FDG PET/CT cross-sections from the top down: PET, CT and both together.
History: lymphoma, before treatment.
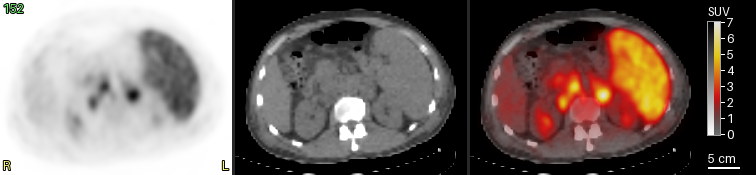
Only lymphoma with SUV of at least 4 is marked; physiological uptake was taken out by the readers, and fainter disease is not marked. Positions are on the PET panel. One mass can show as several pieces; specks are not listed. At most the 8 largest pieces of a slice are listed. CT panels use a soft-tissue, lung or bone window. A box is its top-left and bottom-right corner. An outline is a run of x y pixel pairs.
Slice 152, abdomen:
- On the right, box (90, 98), (97, 108), SUVmax 4.9
- On the right, box (100, 80), (110, 93), SUVmax 5.7
- On the left, box (127, 87), (140, 103), SUVmax 6.9
- In the spleen, outline 148 32 145 35 145 50 156 48 162 59 162 64 155 63 157 69 147 73 146 73 155 79 152 84 165 94 165 100 175 115 189 115 195 106 192 89 197 82 195 69 182 53 181 47 174 50 172 43 166 37 154 40 152 33, SUVmax 5.6
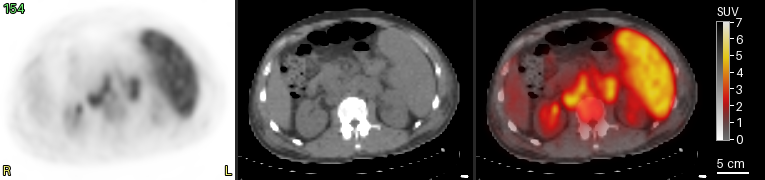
Slice 154, abdomen:
- On the right, outline 105 83 98 95 90 96 90 102 93 105 99 105 103 101 103 96 110 89, SUVmax 5.1
- On the left, box (130, 80), (138, 98), SUVmax 4.8
- On the left, outline 146 32 142 44 162 61 157 69 160 84 170 97 172 104 181 113 189 113 195 102 193 66 172 40 154 32, SUVmax 5.2
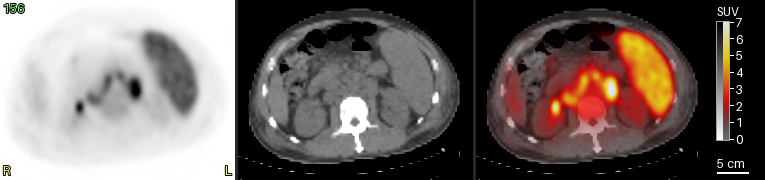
Slice 156, abdomen:
- On the right, box (90, 95), (100, 103), SUVmax 4.5
- Near the midline, box (105, 75), (113, 90), SUVmax 5.0
- On the left, box (125, 77), (143, 100), SUVmax 8.6
- On the left, outline 148 35 145 38 147 51 162 66 160 73 162 86 170 92 172 101 181 110 187 110 195 99 193 71 174 45 159 35, SUVmax 5.3
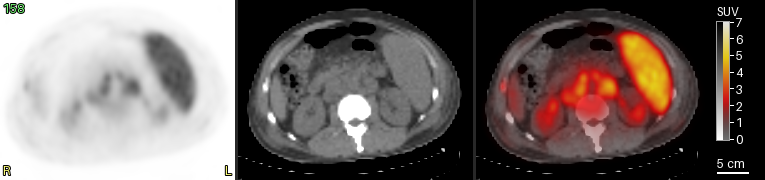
Slice 158, abdomen:
- On the left, box (130, 82), (138, 90), SUVmax 4.5
- On the left, outline 149 37 147 44 150 47 150 54 162 66 160 74 165 87 169 88 170 92 179 98 186 108 190 104 188 66 164 37, SUVmax 5.1
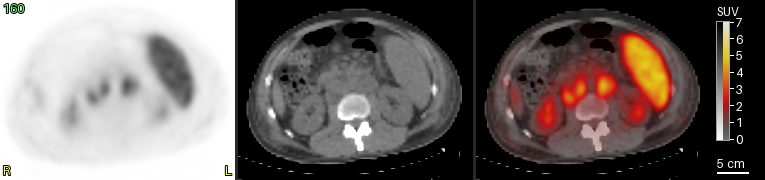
Slice 160, abdomen:
- On the left, box (125, 80), (132, 92), SUVmax 4.7
- On the left, outline 158 38 152 41 152 56 160 69 162 79 176 95 182 96 184 103 189 103 190 76 185 68 185 63 164 40, SUVmax 5.1
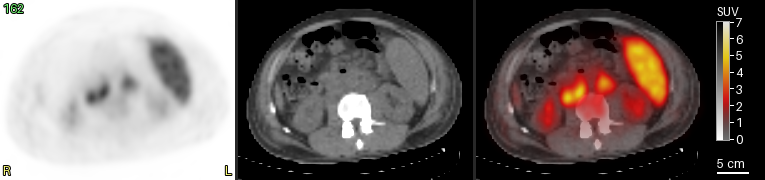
Slice 162, abdomen:
- On the right, outline 103 85 96 95 91 92 87 96 91 103 102 100 108 94 108 86, SUVmax 5.4
- On the left, box (125, 80), (130, 85), SUVmax 4.3
- On the left, outline 156 45 152 49 152 56 160 69 162 79 176 95 184 98 188 94 188 79 183 71 180 58 167 45, SUVmax 5.1
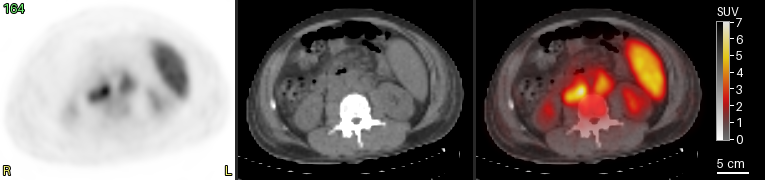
Slice 164, abdomen:
- On the right, box (90, 85), (110, 100), SUVmax 6.7
- On the left, box (122, 78), (130, 90), SUVmax 4.4
- On the left, outline 161 47 157 51 157 64 170 87 181 93 185 89 185 73 178 59 169 50, SUVmax 5.1
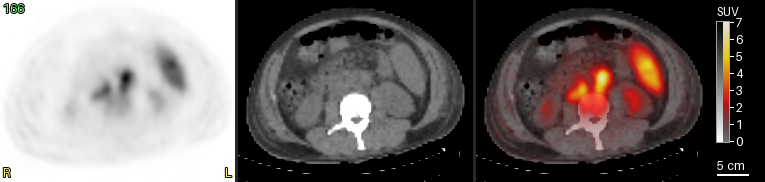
Slice 166, abdomen:
- On the right, box (102, 85), (110, 95), SUVmax 4.9
- On the left, box (120, 70), (133, 92), SUVmax 6.8
- On the left, outline 166 56 162 69 176 85 182 85 177 62, SUVmax 5.3
These slices show tumour at the level of the abdomen, partly in the spleen, on both sides; the highest SUV on them is 8.6.
Histology: diffuse large B-cell lymphoma.